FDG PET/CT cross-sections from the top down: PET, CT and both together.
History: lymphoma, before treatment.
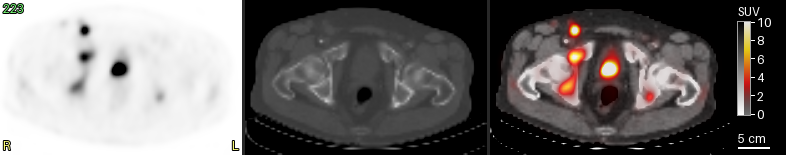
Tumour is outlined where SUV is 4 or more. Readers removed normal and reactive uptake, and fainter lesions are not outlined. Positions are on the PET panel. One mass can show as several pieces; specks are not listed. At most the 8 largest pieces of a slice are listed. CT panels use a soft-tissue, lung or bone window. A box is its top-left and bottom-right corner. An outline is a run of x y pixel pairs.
Slice 223, pelvis:
- In bone, on the right, box (70, 80), (85, 93), SUVmax 6.5
- In the groin or lower iliac region, on the right, box (80, 25), (90, 37), SUVmax 13.5
- In bone, on the right, box (80, 50), (95, 65), SUVmax 10.7
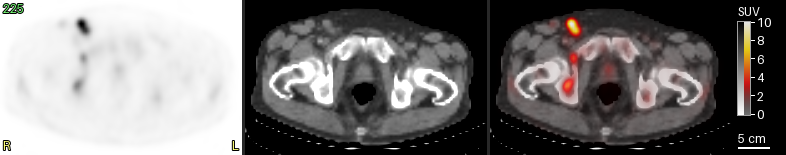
Slice 225, pelvis:
- In bone, on the right, box (75, 82), (80, 90), SUVmax 4.8
- In the groin or lower iliac region, on the right, box (77, 18), (90, 35), SUVmax 10.8
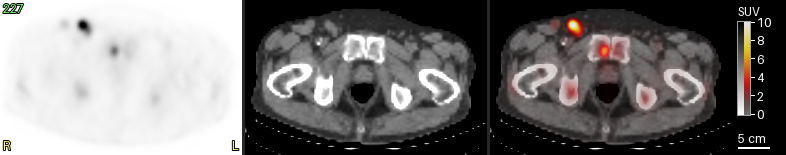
Slice 227, pelvis:
- In the groin or lower iliac region, on the right, box (77, 20), (90, 35), SUVmax 11.9
- In bone, near the midline, box (112, 47), (117, 55), SUVmax 5.8
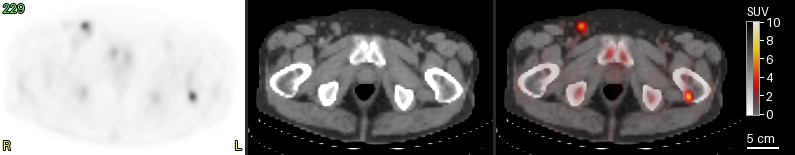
Slice 229, pelvis:
- In the groin or lower iliac region, on the right, box (82, 22), (88, 30), SUVmax 5.9
- In bone, on the left, box (190, 92), (195, 100), SUVmax 6.4
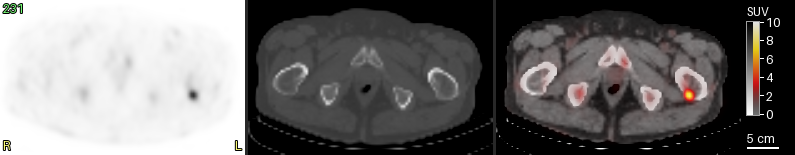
Slice 231, pelvis: tumour in bone, on the left, box (190, 90), (198, 100), SUVmax 8.1.
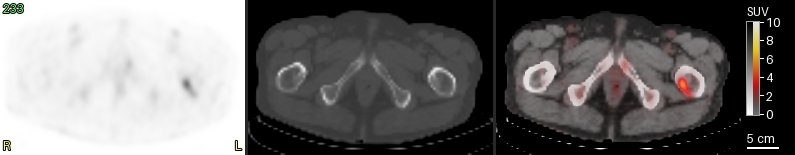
Slice 233, pelvis: tumour in bone, on the left, box (183, 80), (190, 90), SUVmax 5.7.
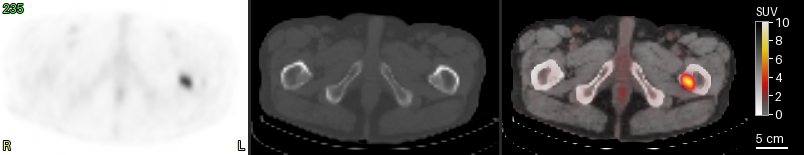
Slice 235, pelvis: tumour in bone, on the left, box (180, 75), (190, 88), SUVmax 7.3.
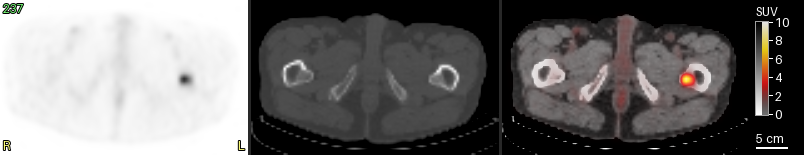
Slice 237, pelvis: tumour in bone, on the left, box (180, 75), (190, 85), SUVmax 8.4.
On these slices: tumour at the level of the pelvis, in bone and the groin or lower iliac region, on both sides, SUVmax 13.5.
Tissue diagnosis: diffuse large B-cell lymphoma.